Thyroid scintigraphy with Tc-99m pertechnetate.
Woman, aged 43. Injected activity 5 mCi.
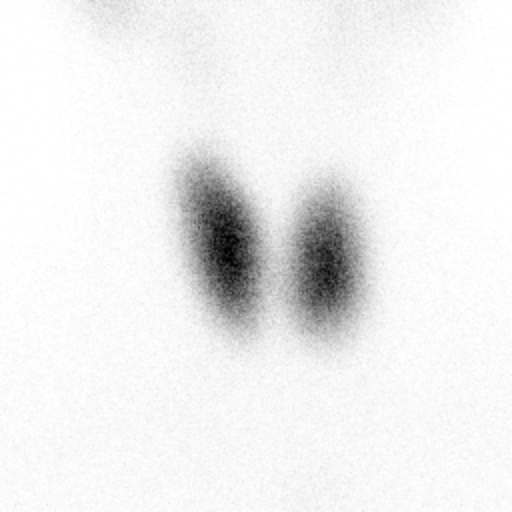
Anterior view.
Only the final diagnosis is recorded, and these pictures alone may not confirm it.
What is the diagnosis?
Diffuse goiter.